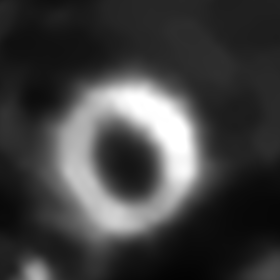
Myocardial perfusion SPECT with Tc-99m sestamibi.
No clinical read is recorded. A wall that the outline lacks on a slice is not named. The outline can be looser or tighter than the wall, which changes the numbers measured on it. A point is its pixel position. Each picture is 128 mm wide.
Apical short-axis slice.
Anterior wall at (x: 127, y: 98), lateral wall at (x: 181, y: 154), inferior wall at (x: 126, y: 219) and septum at (x: 71, y: 155).
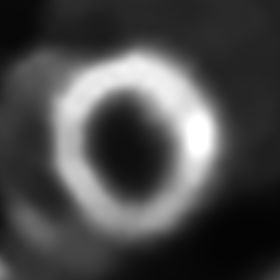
Short axis, mid-ventricle.
Anterior wall at (x: 135, y: 70), lateral wall at (x: 199, y: 140), inferior wall at (x: 135, y: 221) and septum at (x: 67, y: 140).
Mean counts as a share of the ventricle's peak: anterior wall 66%, lateral wall 70%, inferior wall 50% and septum 57%.
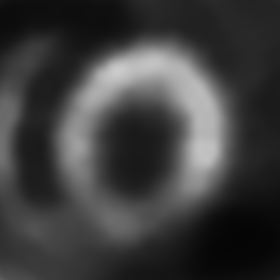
Basal short-axis slice.
Anterior wall at (x: 147, y: 66), lateral wall at (x: 207, y: 140), inferior wall at (x: 141, y: 224) and septum at (x: 75, y: 140).
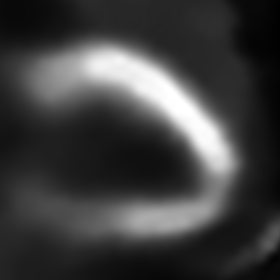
Vertical long axis.
Anterior wall at (x: 135, y: 73), apex at (x: 212, y: 147) and inferior wall at (x: 136, y: 220).
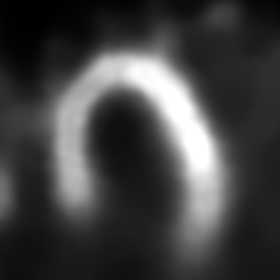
Horizontal long-axis slice.
Apex at (x: 144, y: 72), lateral wall at (x: 199, y: 148) and septum at (x: 67, y: 148).